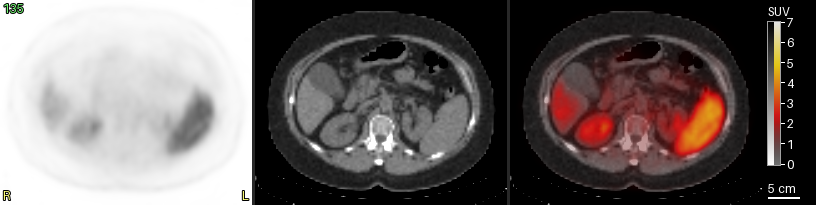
PET/CT with FDG, axial slices, top to bottom.
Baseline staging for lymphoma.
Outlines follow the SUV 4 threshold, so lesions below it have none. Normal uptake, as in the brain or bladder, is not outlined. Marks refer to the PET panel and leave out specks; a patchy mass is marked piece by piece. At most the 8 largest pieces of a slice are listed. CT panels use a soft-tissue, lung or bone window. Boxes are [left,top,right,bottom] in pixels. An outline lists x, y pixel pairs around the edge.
Slice 135, abdomen:
- In the spleen, box [180,128,187,140], SUVmax 4.1
- In the spleen, outline [200, 103, 192, 118, 193, 123, 204, 120, 209, 111, 202, 111, 204, 105], SUVmax 4.3
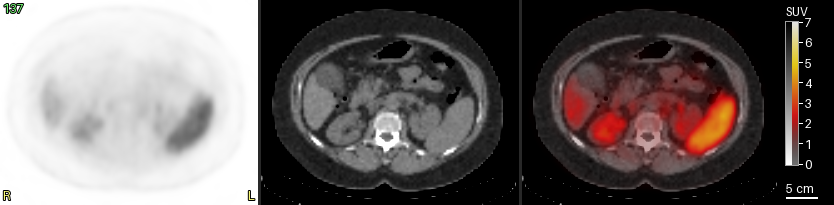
Slice 137, abdomen:
- In the spleen, box [185,125,200,140], SUVmax 4.1
- In the spleen, box [198,107,208,122], SUVmax 4.4
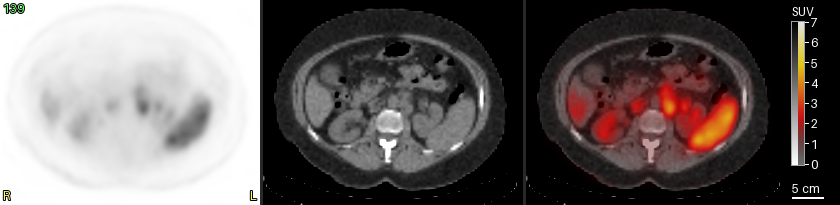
Slice 139, abdomen:
- On the left, outline [183, 130, 176, 137, 173, 134, 169, 142, 176, 143, 181, 138, 189, 138, 190, 131], SUVmax 4.4
- On the left, box [197,112,205,125], SUVmax 4.4
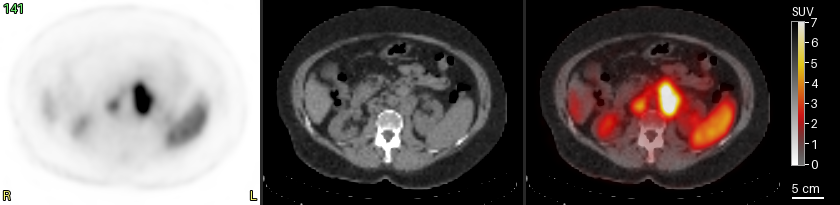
Slice 141, abdomen:
- On the right, box [110,102,118,110], SUVmax 4.5
- On the left, outline [140, 81, 132, 89, 132, 101, 138, 116, 147, 116, 156, 98], SUVmax 9.9
- On the left, box [182,128,190,135], SUVmax 4.3
- On the left, box [192,113,203,130], SUVmax 4.2
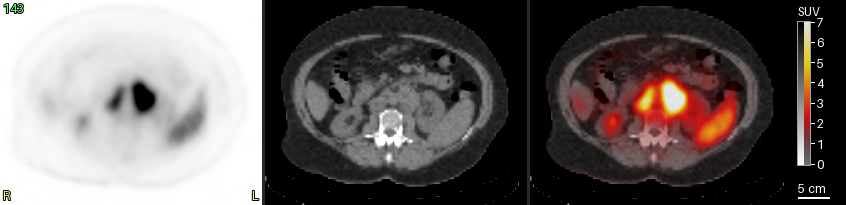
Slice 143, abdomen:
- On the right, box [110,88,122,110], SUVmax 6.3
- On the left, outline [139, 80, 132, 83, 132, 104, 138, 115, 144, 115, 157, 105, 157, 95], SUVmax 10.9
- On the left, box [177,127,185,135], SUVmax 4.2
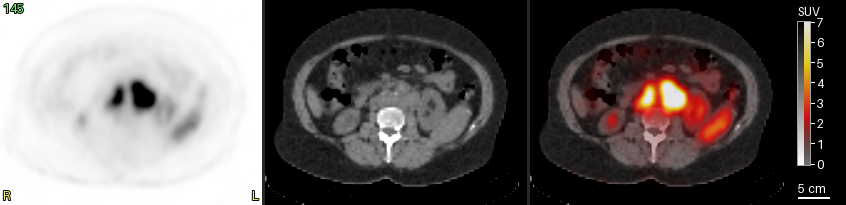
Slice 145, abdomen:
- Near the midline, box [110,85,125,108], SUVmax 8.1
- On the left, outline [133, 80, 130, 92, 135, 110, 149, 110, 155, 107, 157, 95, 155, 91, 151, 90, 142, 80], SUVmax 11.2
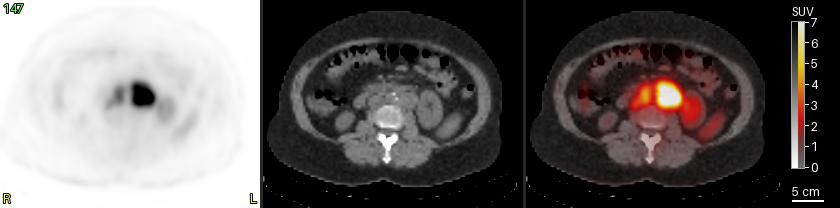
Slice 147, abdomen:
- Near the midline, box [117,90,123,100], SUVmax 4.5
- On the left, outline [133, 83, 130, 86, 132, 104, 136, 108, 149, 108, 155, 105, 155, 93, 149, 85], SUVmax 10.9
These slices show tumour at the level of the abdomen, partly in the spleen, on both sides; the highest SUV on them is 11.2.
Histology: follicular lymphoma.